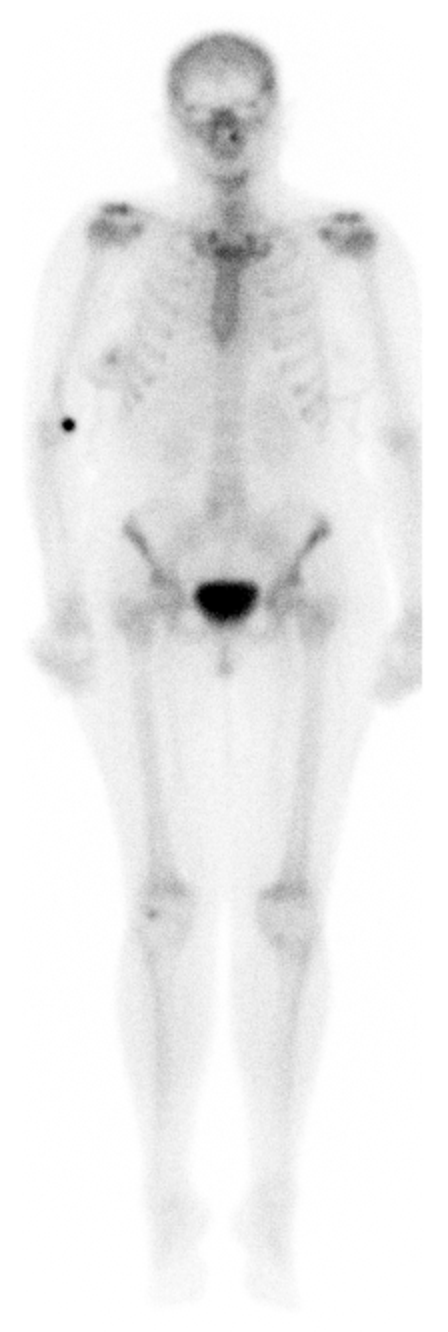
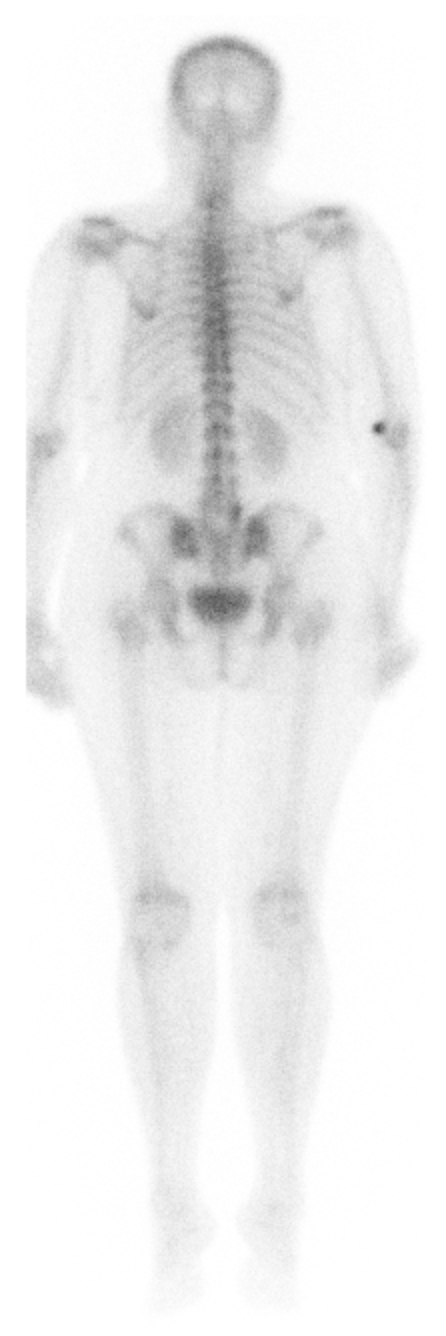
Whole-body bone scintigraphy with Tc-99m MDP.
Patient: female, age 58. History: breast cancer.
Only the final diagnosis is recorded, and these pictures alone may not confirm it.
{"views": ["anterior", "posterior"], "diagnosis": "no bone metastases"}